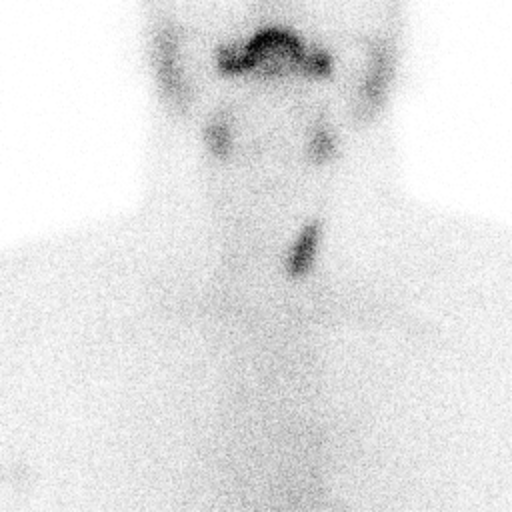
Anterior projection.
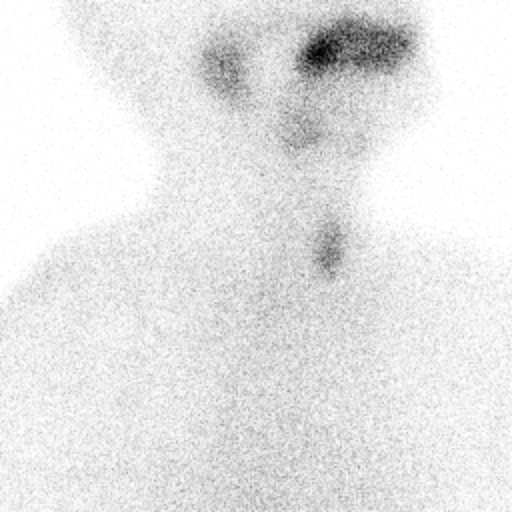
Right anterior oblique (RAO) projection.
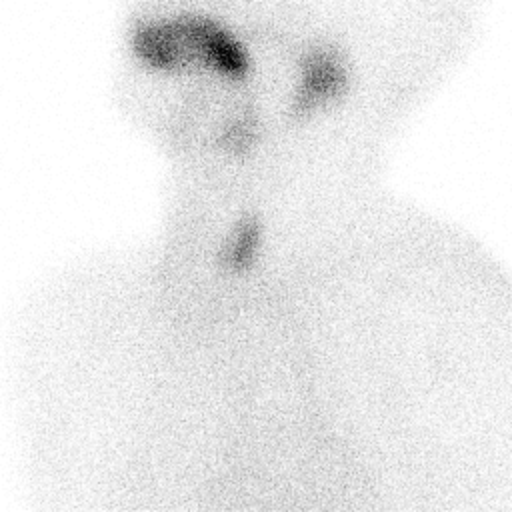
Left anterior oblique (LAO) projection.
Thyroid scintigraphy with Tc-99m pertechnetate.
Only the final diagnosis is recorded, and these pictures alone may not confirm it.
Diagnosis: status after right hemithyroidectomy.